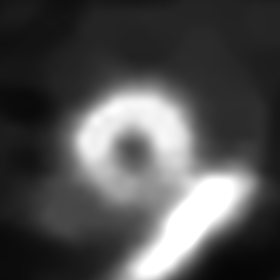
Tc-99m MIBI myocardial perfusion SPECT, CZT camera.
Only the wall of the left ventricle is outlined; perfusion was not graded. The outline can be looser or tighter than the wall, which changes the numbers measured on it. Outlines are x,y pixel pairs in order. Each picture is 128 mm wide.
On short-axis slices the anterior wall is at the top and the septum on the left; the apex points right on the vertical and up on the horizontal long axis.
Short axis, apical third.
Wall outline [117,80,158,80,185,98,199,160,187,173,162,185,148,199,129,202,120,209,75,181,64,163,65,129,76,110]; cavity [118,142,136,151,135,157,120,165,113,157].
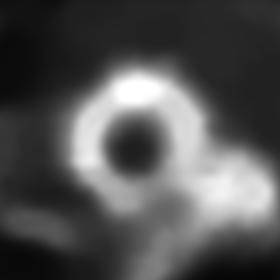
Short axis, mid-ventricle.
Wall outline [116,62,165,63,190,82,196,101,208,118,208,145,202,164,159,194,146,215,136,219,114,218,101,209,55,153,55,136,61,127,63,109,94,87]; cavity [136,117,141,117,156,137,158,154,144,173,129,175,112,156,110,147,122,128].
Mean counts as a share of the ventricle's peak: anterior wall 74%, lateral wall 72%, inferior wall 53% and septum 64%.
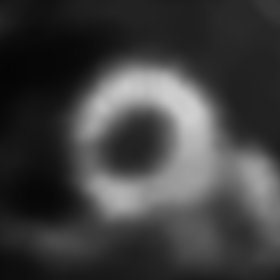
Short axis, basal third.
Wall outline [130,62,160,62,209,90,214,127,203,156,198,188,186,207,154,210,138,219,109,219,100,216,86,194,85,146,74,135,74,112,102,72,119,70]; cavity [137,106,154,110,161,129,159,164,141,175,126,175,115,167,99,165,95,160,97,143,115,131].
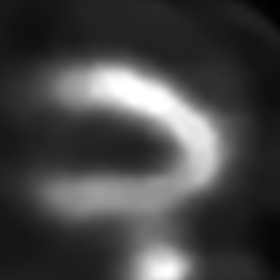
Vertical long-axis slice.
Wall outline [82,62,142,63,168,79,179,81,209,113,223,116,230,146,225,171,212,190,190,192,178,200,162,202,135,219,84,219,67,210,49,208,47,182,52,176,138,176,170,161,169,144,129,114,113,113,105,106,53,102,53,74,72,70].
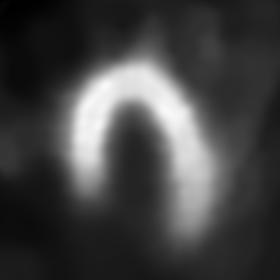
Horizontal long-axis slice.
Wall outline [146,47,174,70,176,83,195,103,196,126,209,141,209,161,216,171,210,182,211,217,192,237,175,237,166,227,169,210,162,200,161,155,153,133,139,117,120,120,108,165,108,182,92,199,79,191,55,148,54,133,60,124,60,113,85,72,93,66,118,61,133,48].
Volume of the experts' 3D outline of the wall: 201 mL.